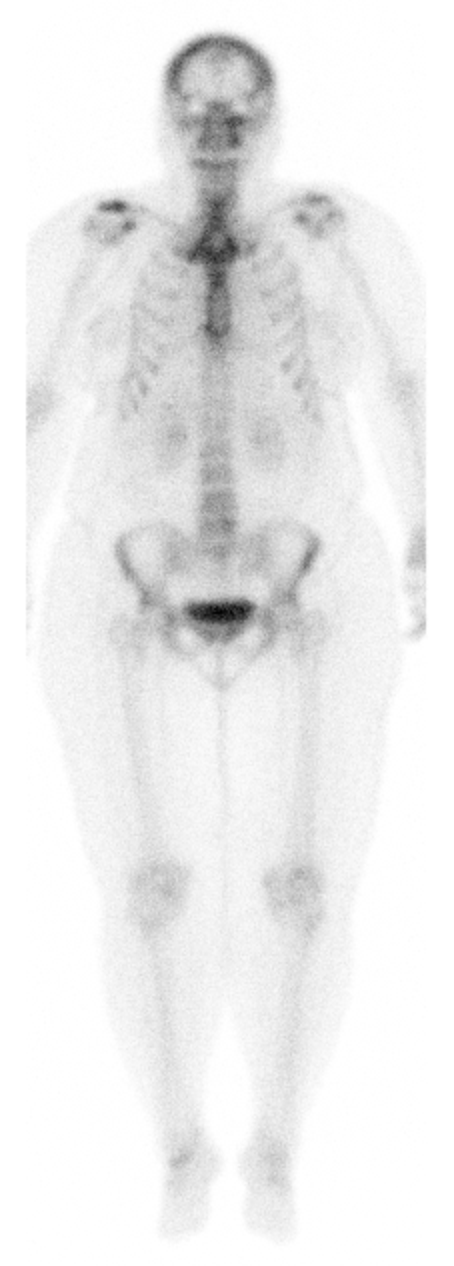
Anterior projection.
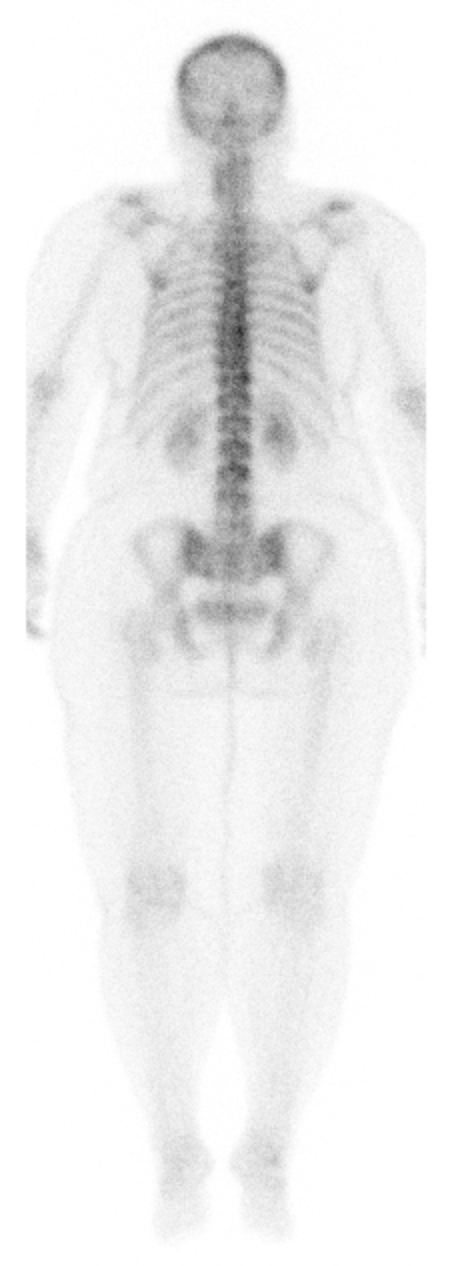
Posterior projection.
Whole-body bone scintigraphy with Tc-99m MDP.
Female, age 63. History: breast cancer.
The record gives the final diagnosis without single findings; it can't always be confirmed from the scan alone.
Diagnosis: no bone metastases.